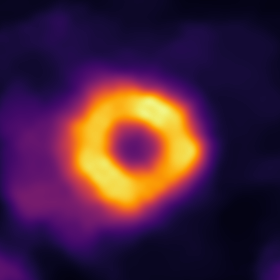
Tc-99m MIBI myocardial perfusion SPECT at rest, CZT camera.
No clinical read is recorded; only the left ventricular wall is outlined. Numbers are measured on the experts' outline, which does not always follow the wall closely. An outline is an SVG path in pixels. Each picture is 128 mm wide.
On short-axis slices the anterior wall is at the top and the septum on the left; the apex points right on the vertical and up on the horizontal long axis.
Short axis, apical third.
Wall outline M104 76H146L158 84L177 87L193 99L196 114L208 133L207 160L200 178L134 227L124 225L92 204L66 167L67 107L78 92Z; cavity M133 136L140 139L141 155L124 144Z.
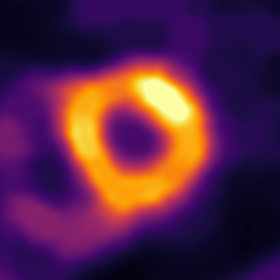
Mid-ventricular short-axis slice.
Wall outline M141 54L183 62L187 72L200 82L220 119V145L215 161L182 207L162 220L124 219L114 204L94 201L83 193V178L69 167L59 143L71 82L91 69H103Z; cavity M125 122L136 124L150 135L151 145L142 156H131L118 145L115 127Z.
Mean counts as a share of the ventricle's peak: anterior wall 65%, lateral wall 63%, inferior wall 64% and septum 69%.
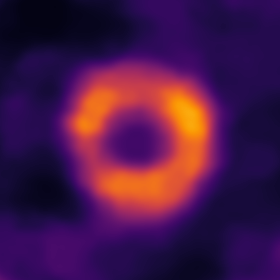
Basal short-axis slice.
Wall outline M106 62H158L167 70L191 71L205 82L206 92L218 110L219 145L212 173L193 201L175 212H98L88 190L77 182L76 164L59 138L60 119L70 103L71 91Z; cavity M138 117L147 120L156 136L154 154L148 159H122L117 155L115 137Z.
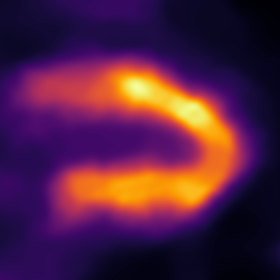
Vertical long axis.
Wall outline M117 53L146 57L219 96L247 137V166L241 175L204 212L180 224L140 226L102 209L66 214L49 205L48 179L64 163L91 157L112 162L147 155L172 166L181 155L180 136L166 124L106 126L79 115L54 119L39 128L31 117L23 114L17 92L19 84L39 79L56 66Z.
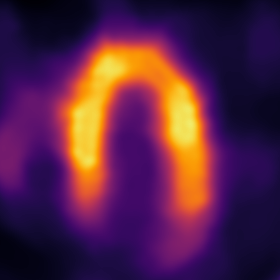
Horizontal long axis.
Wall outline M105 30L161 32L180 52L208 95V119L220 147L219 212L204 254L187 270H169L151 251L164 218L158 207V170L152 161L147 131L154 115L135 95L125 99L122 122L114 134V174L120 186L112 208L84 231L60 205L65 193L66 164L60 149L66 141L67 68Z.
Outlined in 3D, the left ventricular wall measures 305 mL.